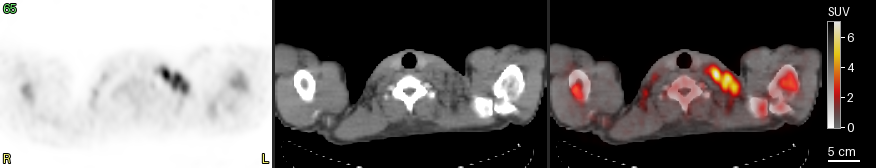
FDG PET/CT cross-sections from the top down: PET, CT and both together.
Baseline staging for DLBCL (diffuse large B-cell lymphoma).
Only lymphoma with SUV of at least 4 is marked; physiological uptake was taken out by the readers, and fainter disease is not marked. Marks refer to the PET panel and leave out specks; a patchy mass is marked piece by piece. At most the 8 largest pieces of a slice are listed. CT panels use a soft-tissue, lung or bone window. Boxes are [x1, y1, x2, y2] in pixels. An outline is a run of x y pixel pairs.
Slice 65, neck: tumour on the left, outline 162 68 162 77 172 82 173 88 178 85 183 93 187 92 187 83 181 75 175 73 175 76 172 78 170 71, SUVmax 7.9.
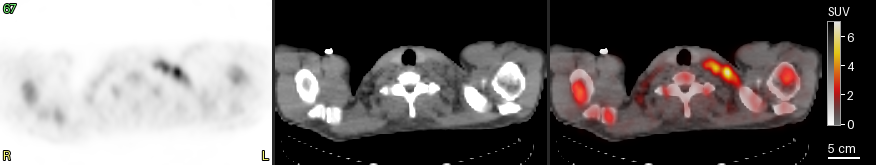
Slice 67, lower neck and thoracic inlet:
- On the left, box [160, 62, 170, 72], SUVmax 5.1
- On the left, box [172, 67, 182, 78], SUVmax 6.6
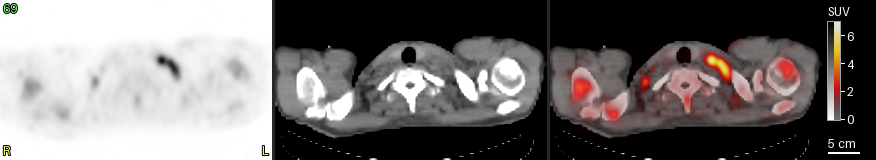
Slice 69, lower neck and thoracic inlet: tumour on the left, outline 160 54 157 62 160 65 166 65 177 76 177 65, SUVmax 6.8.
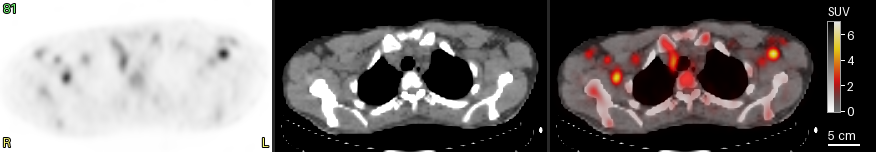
Slice 81, chest:
- In the axilla, on the right, box [62, 75, 70, 82], SUVmax 5.5
- In the axilla, on the left, box [220, 50, 227, 57], SUVmax 6.2
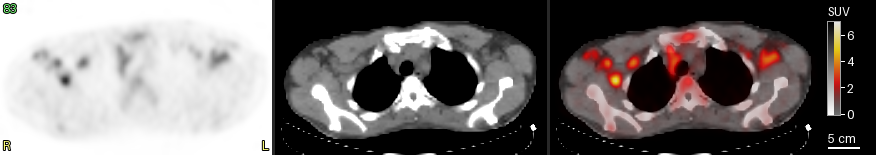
Slice 83, chest: tumour in the axilla, on the right, box [62, 77, 70, 85], SUVmax 6.0.
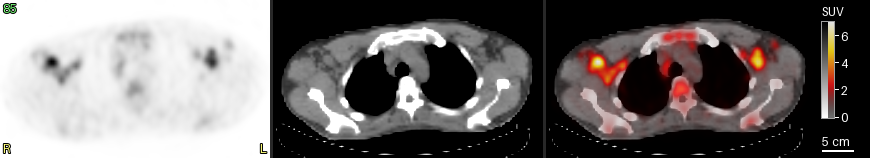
Slice 85, chest:
- In the axilla, on the right, box [45, 58, 58, 68], SUVmax 7.1
- In the axilla, on the left, box [207, 50, 217, 68], SUVmax 5.7
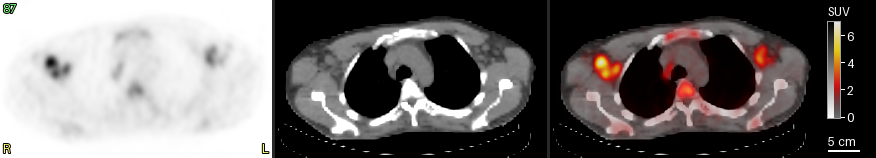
Slice 87, chest: tumour in the axilla, on the right, outline 48 58 45 65 52 69 52 74 57 79 61 73 57 71 57 60, SUVmax 6.9.
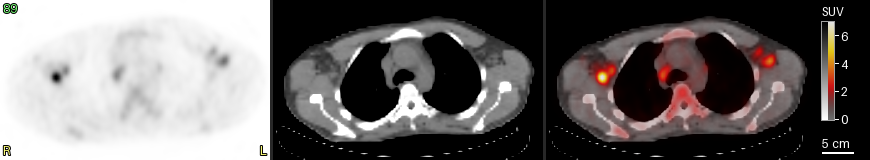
Slice 89, chest: tumour in the axilla, on the right, box [52, 72, 60, 83], SUVmax 7.4.
These slices show tumour from the neck to the chest, partly in the axilla, on both sides; the highest SUV on them is 7.9.